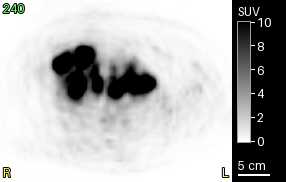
Axial 18F-FDG PET slices in inverted grey.
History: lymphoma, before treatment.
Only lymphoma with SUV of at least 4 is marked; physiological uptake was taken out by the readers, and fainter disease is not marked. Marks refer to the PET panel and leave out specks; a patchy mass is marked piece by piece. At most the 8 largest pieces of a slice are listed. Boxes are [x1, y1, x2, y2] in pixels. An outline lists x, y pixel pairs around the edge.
{"slice": 240, "level": "abdomen", "tumour": [{"place": "on both sides of the midline, mainly on the right", "outline": [80, 43, 71, 50, 57, 53, 50, 63, 60, 85, 60, 92, 55, 94, 56, 95, 61, 93, 68, 103, 82, 106, 88, 96, 99, 99, 103, 93, 108, 103, 118, 103, 124, 96, 135, 102, 145, 99, 159, 85, 152, 73, 141, 69, 135, 60, 118, 66, 110, 60, 109, 75, 105, 76, 99, 70, 103, 64, 96, 54, 96, 47], "suv_max": 33.6}]}
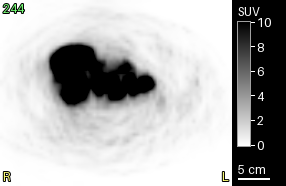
{"slice": 244, "level": "abdomen", "tumour": [{"place": "on both sides of the midline, mainly on the right", "outline": [67, 43, 58, 46, 46, 62, 50, 65, 53, 95, 71, 110, 83, 109, 91, 100, 109, 106, 111, 103, 138, 100, 156, 92, 156, 78, 141, 73, 136, 64, 126, 57, 108, 60, 88, 43], "suv_max": 31.5}]}
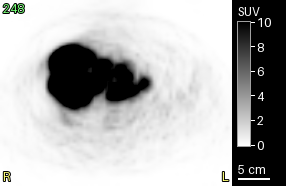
{"slice": 248, "level": "abdomen", "tumour": [{"place": "on both sides of the midline, mainly on the right", "outline": [64, 43, 46, 58, 46, 92, 61, 110, 66, 111, 64, 116, 64, 117, 67, 113, 88, 110, 98, 100, 107, 106, 135, 103, 152, 89, 152, 77, 145, 73, 137, 76, 136, 64, 132, 60, 120, 57, 115, 60, 111, 56, 104, 56, 88, 43], "suv_max": 32.2}]}
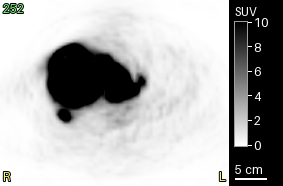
{"slice": 252, "level": "abdomen", "tumour": [{"place": "on both sides of the midline, mainly on the right", "outline": [67, 43, 54, 50, 43, 64, 46, 91, 56, 108, 58, 120, 72, 123, 81, 110, 91, 110, 105, 103, 122, 106, 132, 103, 146, 89, 146, 77, 137, 73, 134, 79, 129, 67, 112, 53, 105, 53, 85, 43], "suv_max": 33.0}, {"place": "on the left", "box": [126, 106, 132, 110], "suv_max": 4.9}]}
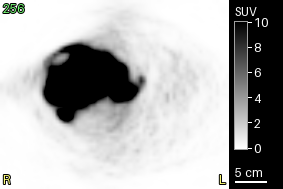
{"slice": 256, "level": "pelvis", "tumour": [{"place": "on both sides of the midline, mainly on the right", "outline": [71, 43, 61, 46, 43, 61, 43, 98, 61, 123, 72, 123, 81, 113, 96, 109, 101, 103, 126, 109, 139, 96, 146, 85, 146, 77, 137, 76, 135, 80, 129, 67, 112, 50, 92, 43], "suv_max": 35.2}]}
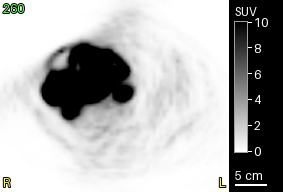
{"slice": 260, "level": "pelvis", "tumour": [{"place": "on both sides of the midline, mainly on the right", "outline": [80, 40, 100, 46, 108, 44, 128, 64, 132, 72, 128, 80, 136, 88, 136, 94, 124, 106, 114, 106, 112, 108, 90, 106, 76, 122, 68, 122, 58, 108, 44, 102, 40, 84, 46, 76, 46, 62, 62, 46], "suv_max": 32.6}]}
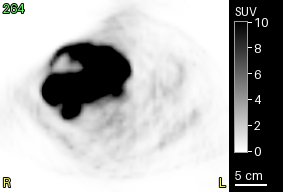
{"slice": 264, "level": "pelvis", "tumour": [{"place": "mainly on the right, crossing the midline", "outline": [84, 40, 112, 44, 122, 50, 132, 68, 132, 74, 126, 80, 126, 98, 120, 102, 108, 102, 102, 108, 88, 106, 78, 118, 68, 122, 44, 102, 40, 88, 50, 72, 54, 54, 68, 44, 82, 44], "suv_max": 33.7}]}
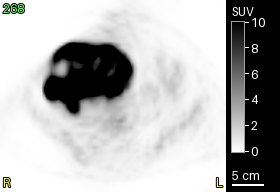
{"slice": 268, "level": "pelvis", "tumour": [{"place": "mainly on the right, crossing the midline", "outline": [64, 43, 50, 57, 50, 71, 43, 81, 43, 95, 51, 103, 62, 103, 71, 116, 79, 116, 80, 108, 85, 103, 98, 103, 104, 99, 108, 106, 123, 98, 133, 82, 133, 64, 115, 43], "suv_max": 31.2}]}
These slices show tumour from the abdomen to the pelvis; the highest SUV on them is 35.2.
Histology: DLBCL (diffuse large B-cell lymphoma).